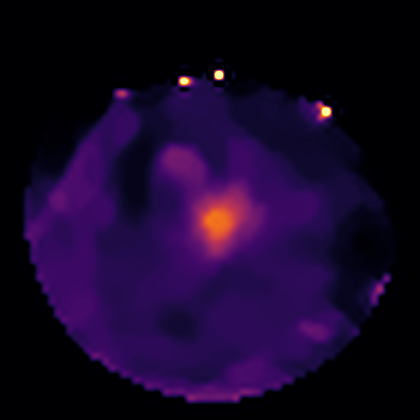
Myocardial perfusion SPECT with Tc-99m sestamibi at rest.
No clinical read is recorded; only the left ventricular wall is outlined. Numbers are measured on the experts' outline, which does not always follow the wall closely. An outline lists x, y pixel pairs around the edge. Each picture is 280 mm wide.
The front of the chest is at the top and the patient's left on the right.
Transaxial slice 1 of 6, from the top down, 12 mm apart.
Wall outline [213, 198, 230, 198, 245, 213, 231, 239, 218, 251, 211, 249, 198, 224, 198, 213].
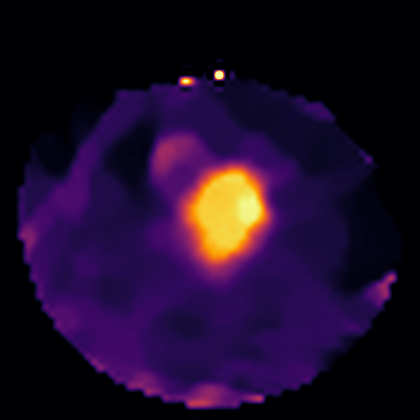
Slice 2.
Wall outline [231, 162, 242, 162, 263, 183, 269, 224, 245, 255, 213, 269, 194, 251, 186, 236, 180, 201, 210, 170, 224, 168].
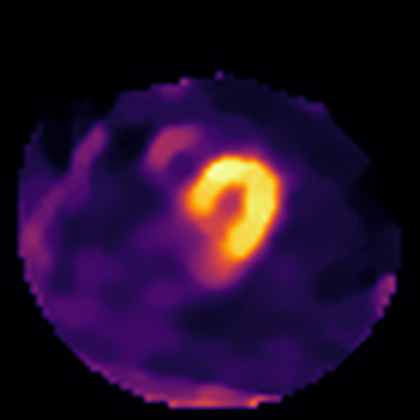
Slice 3.
Wall outline [225, 150, 260, 156, 279, 174, 281, 212, 267, 239, 227, 279, 213, 281, 204, 272, 204, 237, 180, 212, 180, 195, 196, 179, 200, 168].
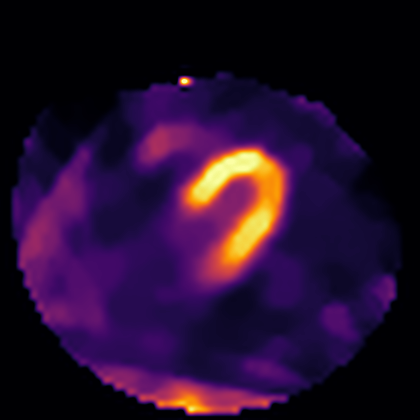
Slice 4.
Wall outline [249, 144, 275, 158, 287, 171, 281, 218, 255, 257, 239, 273, 224, 281, 213, 281, 204, 272, 204, 261, 224, 228, 246, 206, 246, 184, 241, 179, 234, 181, 219, 203, 200, 215, 189, 215, 182, 209, 180, 189, 213, 156, 225, 150, 242, 150].
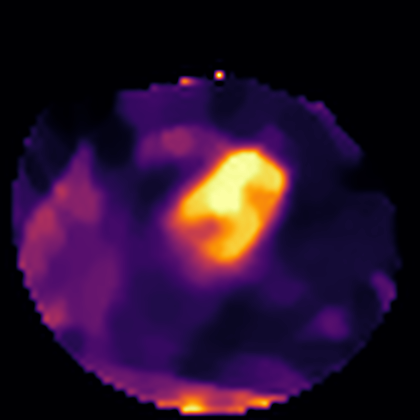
Slice 5.
Wall outline [243, 144, 254, 144, 275, 158, 287, 171, 287, 188, 275, 207, 275, 218, 239, 267, 201, 269, 192, 260, 191, 248, 174, 236, 168, 213, 182, 192, 222, 152, 236, 150].
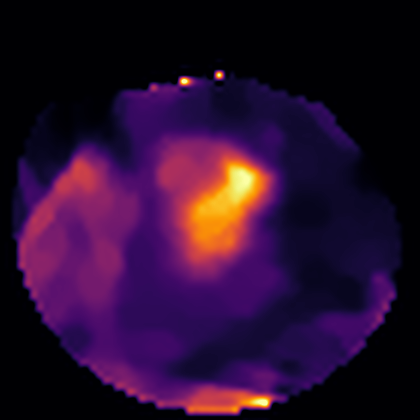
Slice 6.
Wall outline [226, 156, 251, 158, 269, 177, 269, 194, 251, 213, 245, 225, 245, 242, 233, 255, 219, 257, 212, 263, 190, 263, 174, 224, 174, 213, 188, 193, 215, 177].
Volume of the experts' 3D outline of the wall: 224 mL.